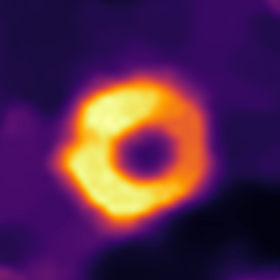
Tc-99m MIBI myocardial perfusion SPECT at rest, CZT camera.
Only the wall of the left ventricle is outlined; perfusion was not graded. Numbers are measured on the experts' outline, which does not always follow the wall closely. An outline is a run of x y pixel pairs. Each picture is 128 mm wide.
On short-axis slices the anterior wall is at the top and the septum on the left; the apex points right on the vertical and up on the horizontal long axis.
Short axis, apical third.
Wall outline 129 75 162 75 198 103 204 119 204 178 190 195 141 222 106 223 80 199 58 168 57 158 68 141 69 117 79 100 99 85 114 84; cavity 150 131 167 140 168 163 163 170 139 177 125 167 122 152.
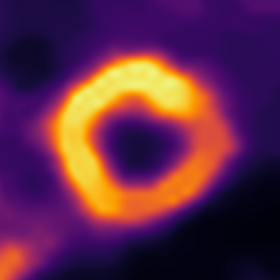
Short axis, mid-ventricle.
Wall outline 141 50 158 51 217 96 219 114 229 127 229 153 203 192 187 204 144 223 98 223 74 204 48 150 44 124 47 114 70 85 108 58 133 56; cavity 128 111 145 111 153 118 169 120 182 130 184 137 182 159 161 178 141 188 131 187 116 176 98 140 98 131 106 120 119 118.
Mean counts as a share of the ventricle's peak: anterior wall 80%, lateral wall 58%, inferior wall 64% and septum 75%.
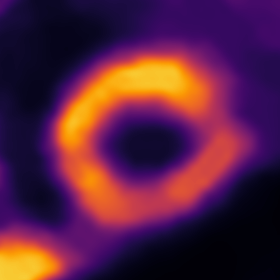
Basal short-axis slice.
Wall outline 148 49 182 49 215 75 219 113 235 131 234 157 219 178 172 213 146 214 131 223 103 223 85 211 64 177 51 131 59 120 63 103 87 76 112 58 137 57; cavity 138 101 170 110 184 119 194 119 205 132 204 142 188 165 156 188 129 187 112 174 95 149 96 138 112 115.
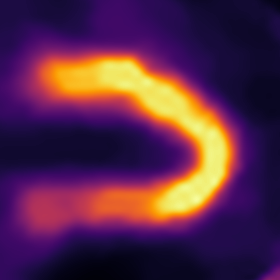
Vertical long axis.
Wall outline 94 49 126 49 180 77 213 105 232 131 237 145 236 169 207 210 193 220 93 223 77 216 68 222 35 223 29 219 29 200 41 189 133 189 148 180 174 179 189 167 189 148 147 118 136 117 126 109 107 109 92 100 45 100 39 95 34 85 38 59 77 58.
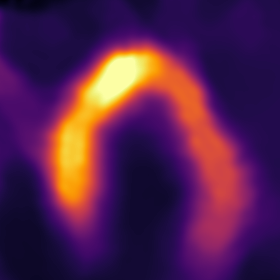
Horizontal long-axis slice.
Wall outline 142 42 166 50 201 89 206 97 205 106 216 122 216 133 232 152 232 164 237 171 235 211 226 233 214 243 208 242 198 230 206 204 201 170 184 147 179 117 155 91 98 137 95 166 101 178 94 188 91 212 76 222 51 195 52 186 46 176 49 135 57 116 69 104 71 92 90 74 92 62 106 49 134 47.
Volume of the experts' 3D outline of the wall: 268 mL.